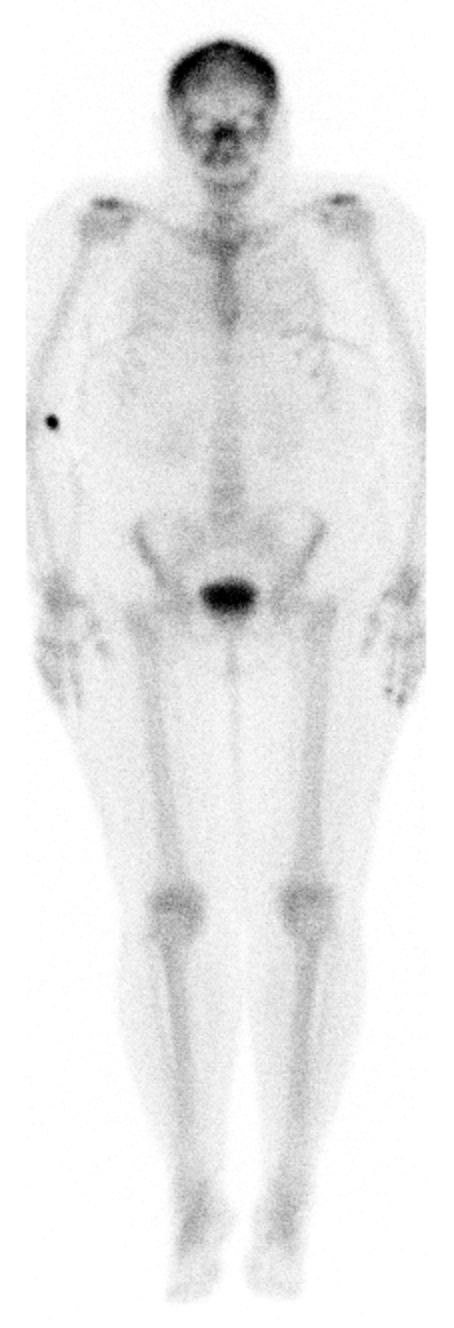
Anterior view.
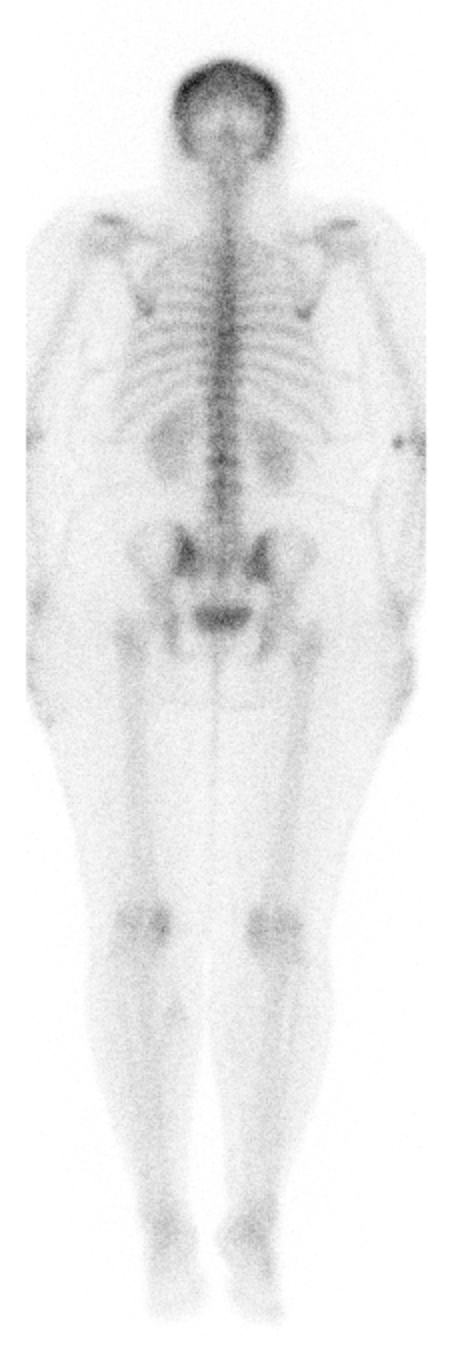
Posterior view.
Planar whole-body bone scan, 99mTc-MDP.
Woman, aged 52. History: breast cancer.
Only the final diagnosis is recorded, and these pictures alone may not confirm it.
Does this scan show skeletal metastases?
No bone metastases.